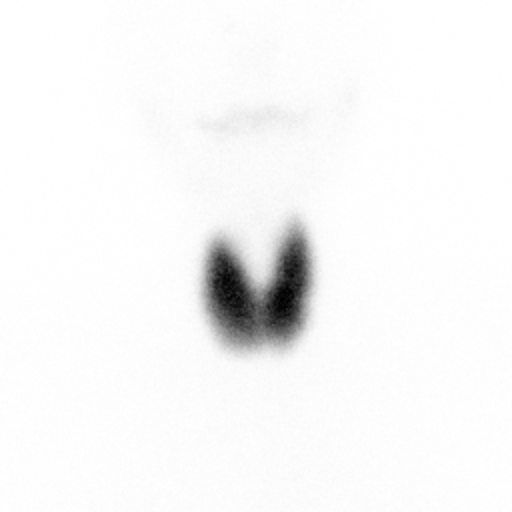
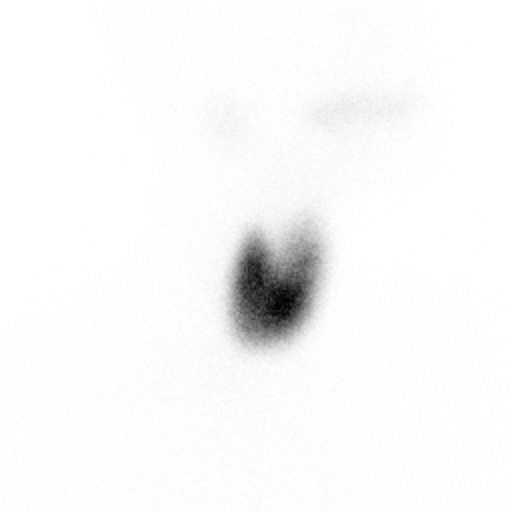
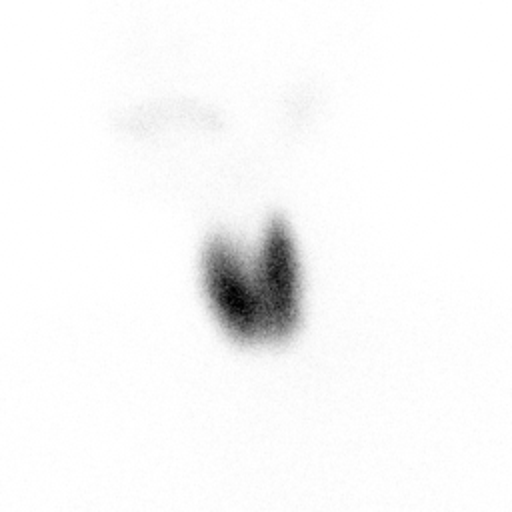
Tc-99m pertechnetate thyroid scan.
Anterior, right anterior oblique and left anterior oblique views.
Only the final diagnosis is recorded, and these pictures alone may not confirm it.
Reported diagnosis: diffuse goiter.